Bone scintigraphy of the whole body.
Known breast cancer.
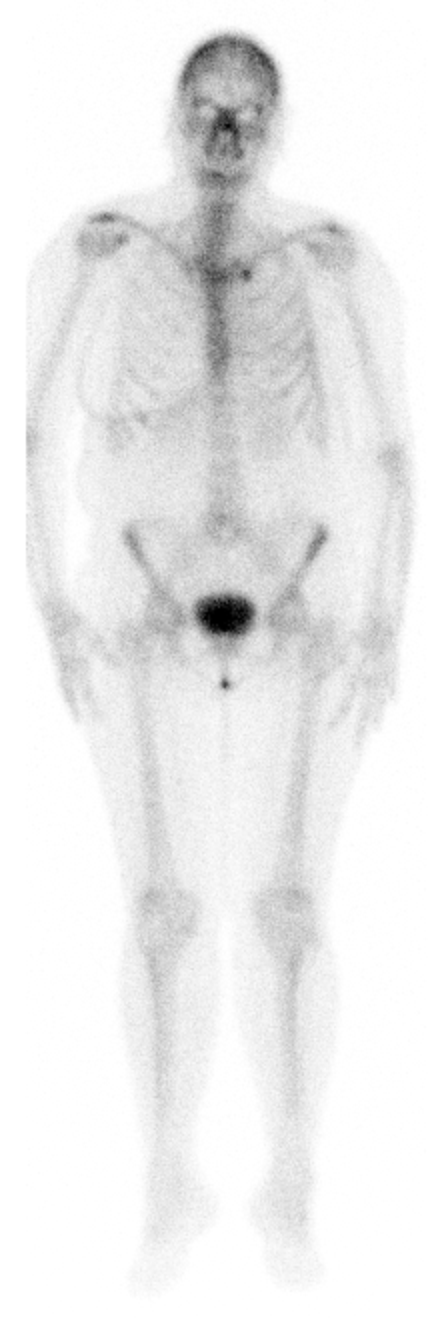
Anterior view.
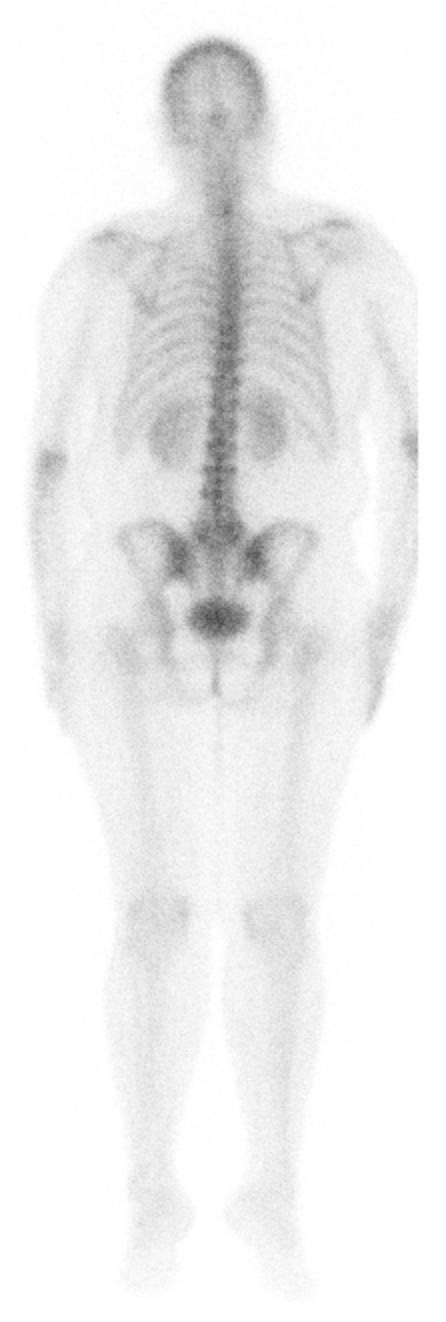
Posterior view.
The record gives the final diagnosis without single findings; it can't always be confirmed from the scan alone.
Impression: no bone metastases.